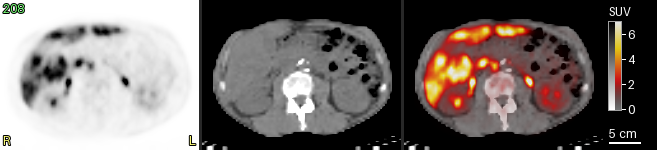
PET/CT with FDG, axial slices, top to bottom.
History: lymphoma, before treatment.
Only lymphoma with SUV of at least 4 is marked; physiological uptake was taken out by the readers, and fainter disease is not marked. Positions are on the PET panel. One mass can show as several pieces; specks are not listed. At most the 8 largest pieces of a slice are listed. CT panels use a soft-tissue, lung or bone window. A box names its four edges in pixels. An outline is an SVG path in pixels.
Slice 208, abdomen:
- On the right, outline M34 56L31 59V74L35 71L36 75L23 82V99L26 102H30L38 92V85L33 82L34 79H37L40 82L42 77H45L47 82H53L66 74V59L63 56H59L55 66L46 64L40 71H37L36 70L41 66V57Z, SUVmax 8.0
- On the right, box left=46, top=31, right=66, bottom=38, SUVmax 7.5
- On the right, box left=69, top=28, right=84, bottom=41, SUVmax 6.1
- On the right, box left=74, top=59, right=84, bottom=66, SUVmax 8.2
- Near the midline, box left=92, top=26, right=120, bottom=36, SUVmax 8.0
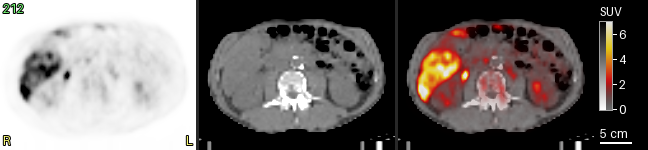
Slice 212, abdomen:
- On the right, outline M33 54L25 62V73L20 78V93L24 100L31 96L32 74L38 81L37 84L42 77L48 79L52 77L61 66L58 61L47 66L43 62V56Z, SUVmax 9.2
- On the right, box left=46, top=51, right=53, bottom=61, SUVmax 6.4
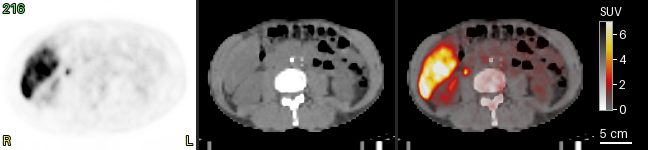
Slice 216, abdomen: tumour on the right, outline M43 49L36 54L34 59L31 56L20 83L23 97L29 99L38 83L50 77L59 64L53 57V51Z, SUVmax 10.9.
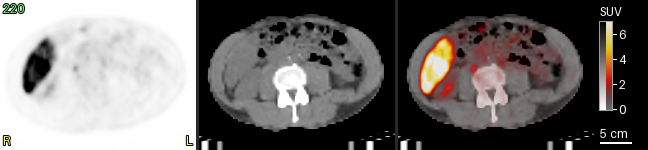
Slice 220, abdomen: tumour on the right, outline M47 39L38 44L25 65L23 89L29 95L51 71L53 46Z, SUVmax 9.5.
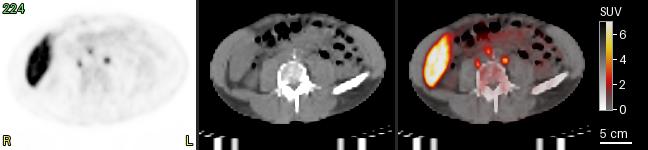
Slice 224, abdomen: tumour on the right, outline M47 35L39 46L33 49L28 59L25 75L32 87L41 81L51 60V46L48 44L47 36Z, SUVmax 9.0.
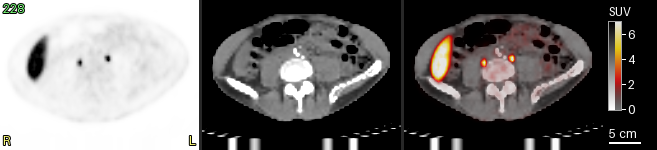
Slice 228, abdomen: tumour on the right, outline M42 38L33 47L28 59V76L31 79H38L43 71V63L46 60L43 55L46 53V39Z, SUVmax 8.9.
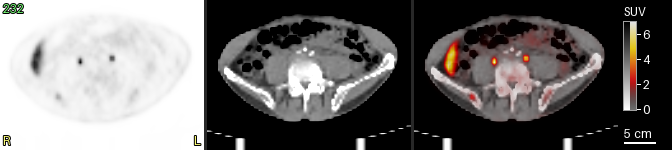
Slice 232, abdomen: tumour on the right, box left=33, top=48, right=41, bottom=71, SUVmax 6.1.
These slices show tumour at the level of the abdomen; the highest SUV on them is 10.9.
Tissue diagnosis: DLBCL (diffuse large B-cell lymphoma).